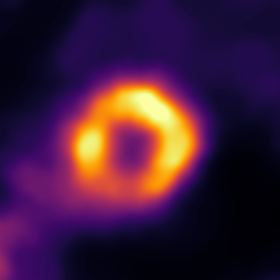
Myocardial perfusion SPECT with Tc-99m sestamibi.
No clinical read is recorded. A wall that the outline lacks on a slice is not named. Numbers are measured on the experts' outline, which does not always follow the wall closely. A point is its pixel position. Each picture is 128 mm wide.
Short axis, apical third.
Anterior wall at (x: 131, y: 98), lateral wall at (x: 178, y: 137), inferior wall at (x: 131, y: 186) and septum at (x: 87, y: 137).
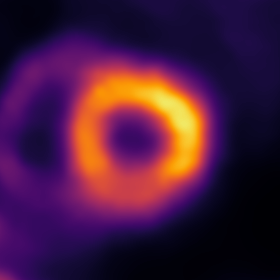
Short axis, mid-ventricle.
Anterior wall at (x: 139, y: 87), lateral wall at (x: 188, y: 134), inferior wall at (x: 140, y: 190) and septum at (x: 86, y: 135).
Mean counts as a share of the ventricle's peak: anterior wall 62%, lateral wall 67%, inferior wall 50% and septum 57%.
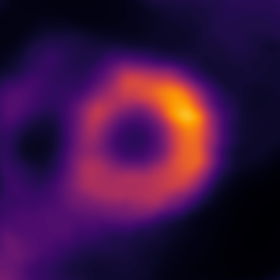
Short axis, basal third.
Anterior wall at (x: 147, y: 87), lateral wall at (x: 193, y: 137), inferior wall at (x: 147, y: 190) and septum at (x: 92, y: 137).
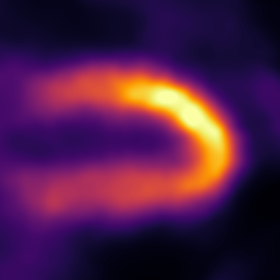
Vertical long-axis slice.
Anterior wall at (x: 139, y: 88), apex at (x: 214, y: 143) and inferior wall at (x: 139, y: 189).
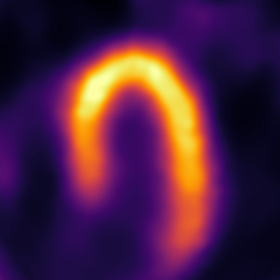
Horizontal long axis.
Apex at (x: 137, y: 66), lateral wall at (x: 188, y: 149) and septum at (x: 86, y: 149).